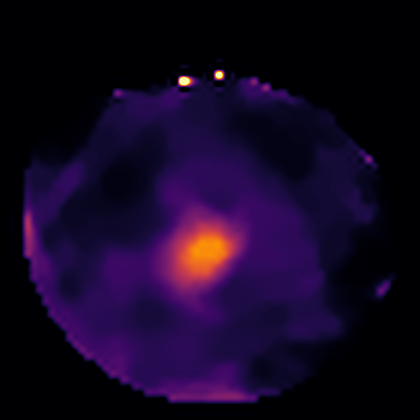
Cardiac SPECT, 99mTc-sestamibi at rest.
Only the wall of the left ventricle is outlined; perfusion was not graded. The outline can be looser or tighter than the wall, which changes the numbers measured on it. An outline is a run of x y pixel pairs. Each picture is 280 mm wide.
The front of the chest is at the top and the patient's left on the right.
Transaxial slice 1 of 6, from the top down, 12 mm apart.
Wall outline 201 222 221 230 233 243 233 254 206 281 183 281 174 272 174 249.
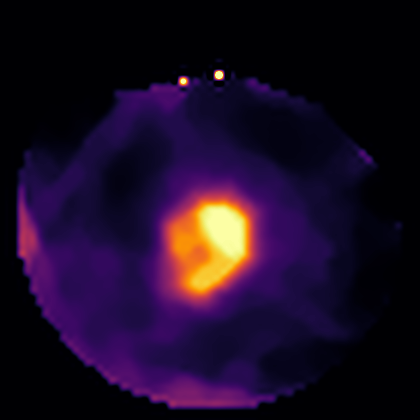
Slice 2.
Wall outline 207 192 230 192 250 206 251 236 257 243 257 254 227 285 206 299 189 299 174 289 174 267 168 260 168 225 192 200.
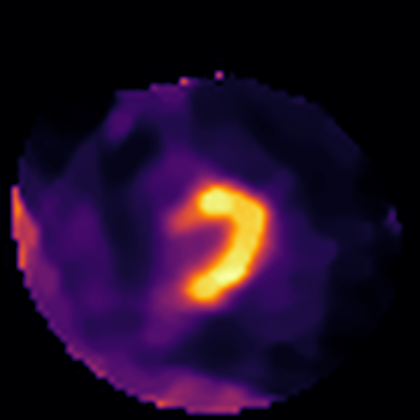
Slice 3.
Wall outline 207 180 224 180 267 204 269 248 261 263 221 303 189 305 180 296 180 279 220 245 222 232 217 227 178 227 174 213.
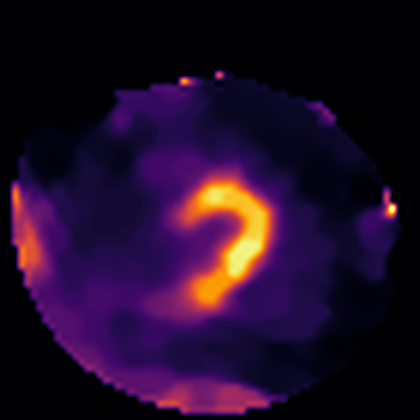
Slice 4.
Wall outline 213 174 230 174 246 190 257 194 275 213 275 230 261 263 221 303 190 305 186 301 186 285 214 263 218 246 240 230 230 215 207 215 200 221 184 221 180 217 188 198.
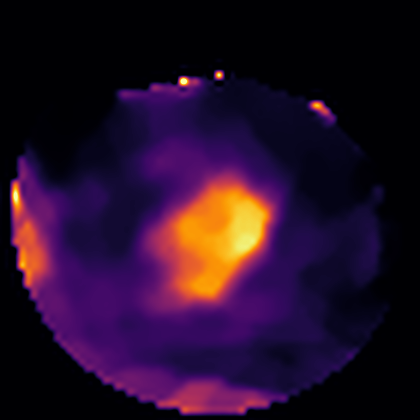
Slice 5.
Wall outline 213 180 236 180 257 194 269 207 269 236 221 297 183 299 168 289 174 267 162 254 162 225.
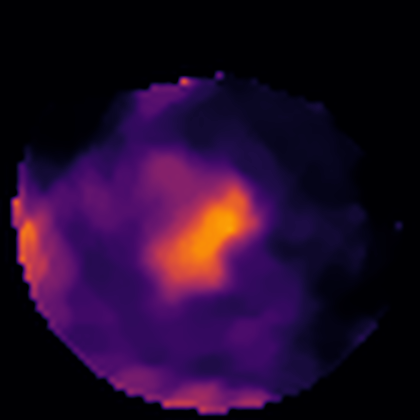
Slice 6.
Wall outline 225 186 236 186 249 198 257 224 223 252 219 274 206 281 171 281 162 272 162 243 180 218 201 209 210 194.
Volume of the experts' 3D outline of the wall: 206 mL.